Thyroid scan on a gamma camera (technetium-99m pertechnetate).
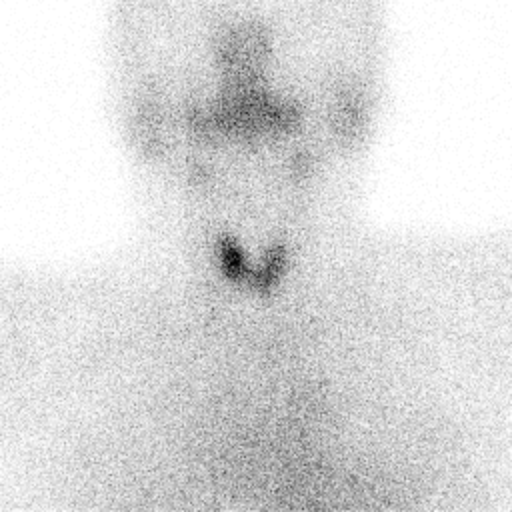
Anterior.
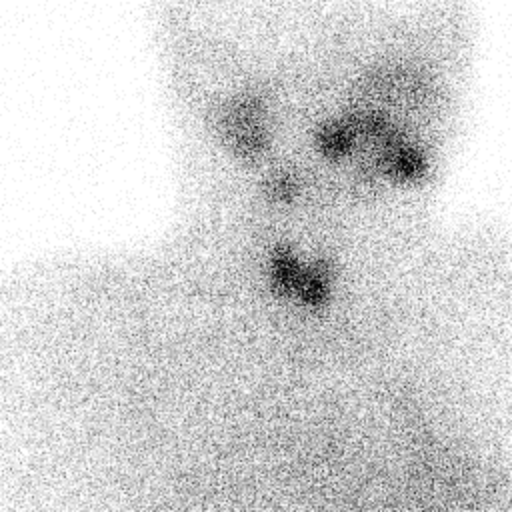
RAO.
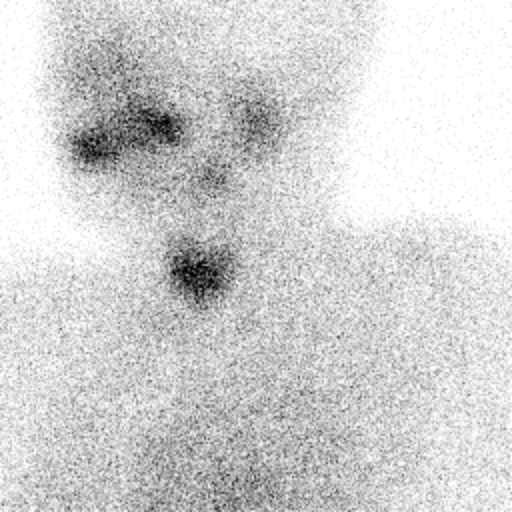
LAO.
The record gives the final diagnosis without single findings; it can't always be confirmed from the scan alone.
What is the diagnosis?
Multinodular goiter.